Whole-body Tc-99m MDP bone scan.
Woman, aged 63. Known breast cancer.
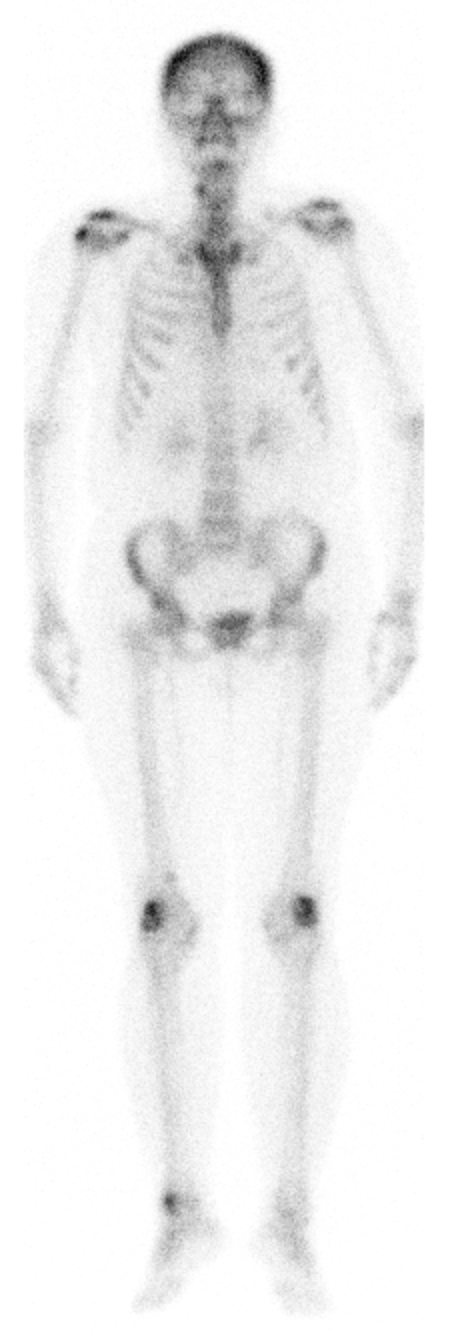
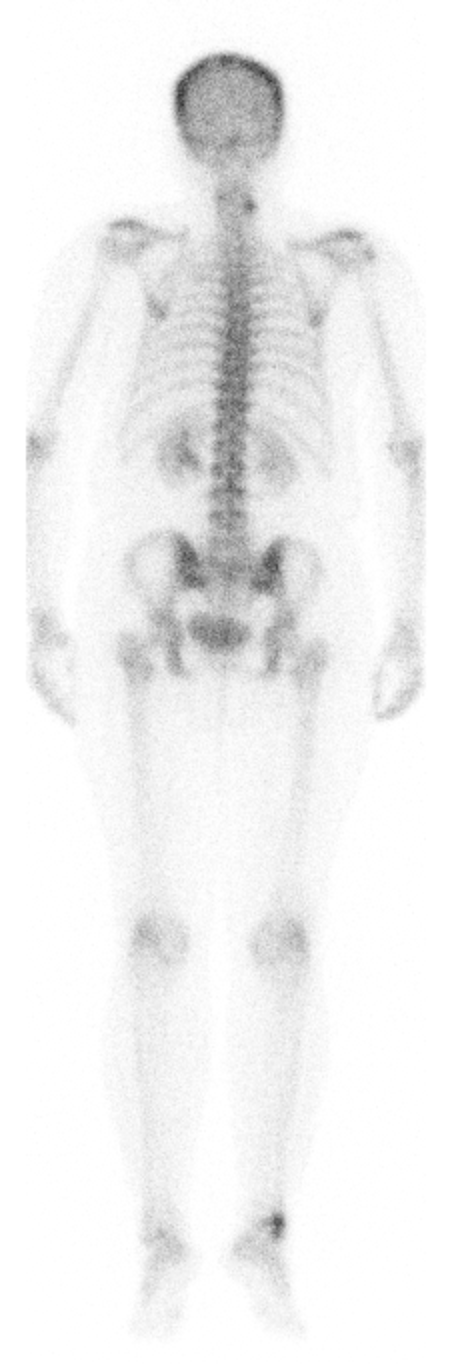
Anterior and posterior views.
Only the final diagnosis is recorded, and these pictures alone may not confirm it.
Diagnosis: no bone metastases.